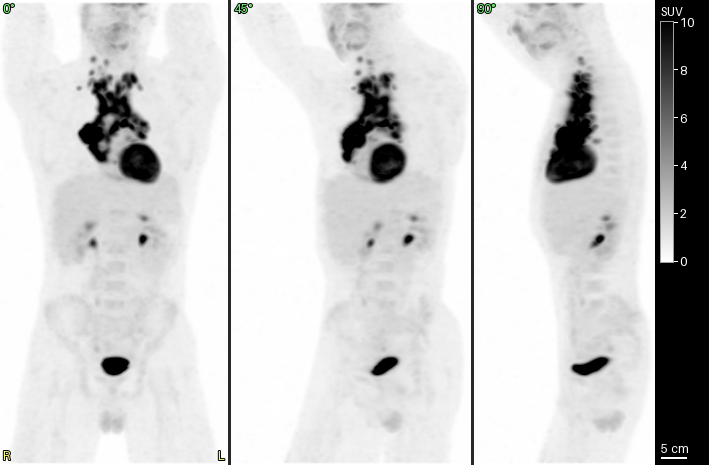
FDG PET, maximum-intensity projections from the front and turned by the angles shown, black at SUV 10.
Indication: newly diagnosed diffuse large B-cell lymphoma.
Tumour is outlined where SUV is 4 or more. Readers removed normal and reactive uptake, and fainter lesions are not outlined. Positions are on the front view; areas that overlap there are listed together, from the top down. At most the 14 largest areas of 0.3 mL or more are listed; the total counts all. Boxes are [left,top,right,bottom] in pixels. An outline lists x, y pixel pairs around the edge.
1. Box [91,57,95,61]: at the level of the neck, on the right, 0.6 mL, SUVmax 6.1.
2. Box [105,61,109,65]: at the level of the neck, on the right, 0.5 mL, SUVmax 5.3.
3. Box [89,71,95,75]: at the level of the lower neck and thoracic inlet, on the right, 0.6 mL, SUVmax 6.4.
4. Outline [123, 73, 121, 80, 115, 83, 114, 91, 109, 90, 113, 75, 101, 77, 98, 81, 91, 79, 87, 83, 89, 87, 93, 86, 91, 93, 97, 98, 99, 104, 97, 116, 90, 123, 85, 123, 77, 134, 81, 143, 87, 146, 89, 153, 97, 160, 97, 163, 109, 163, 111, 142, 122, 129, 128, 129, 135, 134, 137, 138, 129, 139, 129, 143, 137, 143, 138, 139, 145, 141, 147, 139, 149, 123, 131, 108, 129, 102, 129, 90, 133, 89, 134, 85, 141, 89, 141, 85, 137, 84, 139, 79, 135, 73]: from the thoracic inlet to the chest, on both sides of the midline, 406 mL, SUVmax 17.8.
5. Box [77,87,81,89]: at the level of the lower neck and thoracic inlet, on the right, 0.3 mL, SUVmax 5.4.
Total metabolic tumour volume: 408 mL. SUVmax 17.8. All outlined disease lies above the diaphragm.